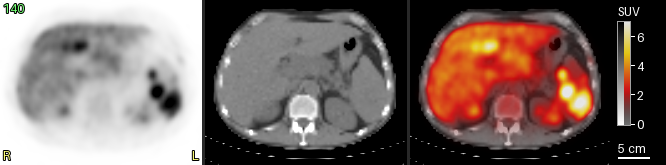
PET/CT with FDG, axial slices, top to bottom.
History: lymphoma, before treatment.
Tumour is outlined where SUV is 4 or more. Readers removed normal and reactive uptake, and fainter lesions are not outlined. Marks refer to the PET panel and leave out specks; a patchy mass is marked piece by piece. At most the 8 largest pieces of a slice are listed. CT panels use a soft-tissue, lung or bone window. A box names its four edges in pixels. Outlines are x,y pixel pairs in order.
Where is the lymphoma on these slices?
Slice 140, abdomen: tumour in the liver, outline [67,37,49,46,49,47,67,56,68,53,84,53,90,47,84,37,71,40], SUVmax 6.8; in the liver, box left=67, top=28, right=72, bottom=33, SUVmax 4.1; near the midline, box left=95, top=53, right=102, bottom=58, SUVmax 4.3; in the spleen, outline [150,69,152,86,150,97,157,101,163,113,172,117,180,109,180,94,177,90,168,92,161,82,157,81,157,73], SUVmax 8.7.
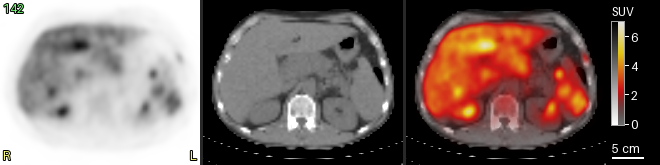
Slice 142, abdomen: tumour in the liver, outline [73,35,66,42,46,42,43,47,51,48,54,53,81,53,90,49,90,43,84,37], SUVmax 6.7; in the liver, box left=55, top=27, right=75, bottom=35, SUVmax 4.2; in the spleen, box left=150, top=72, right=155, bottom=77, SUVmax 4.6; in the spleen, box left=167, top=95, right=178, bottom=107, SUVmax 4.5.
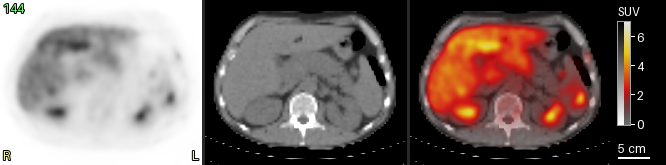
Slice 144, abdomen: tumour in the liver, outline [46,37,44,42,40,43,40,51,49,43,54,43,57,46,56,54,63,48,77,52,91,47,87,40,76,40,74,37,66,40,64,37,56,37,53,40], SUVmax 5.6; in the spleen, box left=167, top=95, right=172, bottom=103, SUVmax 4.9.
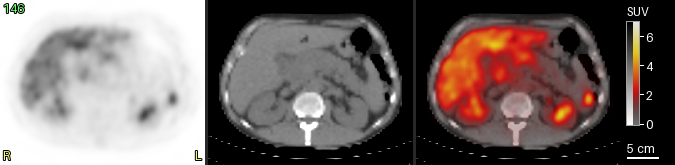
Slice 146, abdomen: tumour on the right, outline [68,38,65,44,78,50,88,46,87,40], SUVmax 5.0; in the spleen, box left=170, top=97, right=175, bottom=103, SUVmax 4.5.
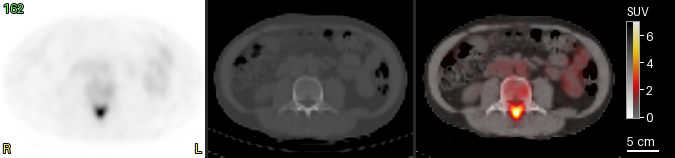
Slice 162, abdomen: tumour in bone, near the midline, box left=95, top=108, right=105, bottom=118, SUVmax 7.3.
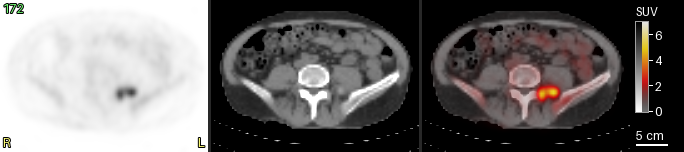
Slice 172, abdomen: tumour on the left, box left=118, top=90, right=123, bottom=97, SUVmax 4.7; on the left, box left=126, top=90, right=135, bottom=95, SUVmax 5.2.
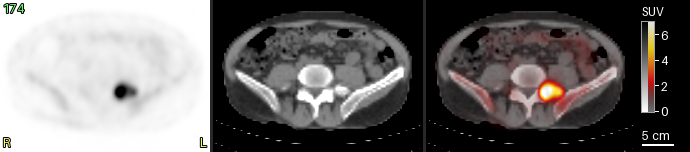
Slice 174, abdomen: tumour on the left, box left=115, top=85, right=135, bottom=100, SUVmax 10.8.
On these slices: tumour at the level of the abdomen, mostly in the liver and the spleen, on both sides, SUVmax 10.8.
Tissue diagnosis: DLBCL (diffuse large B-cell lymphoma).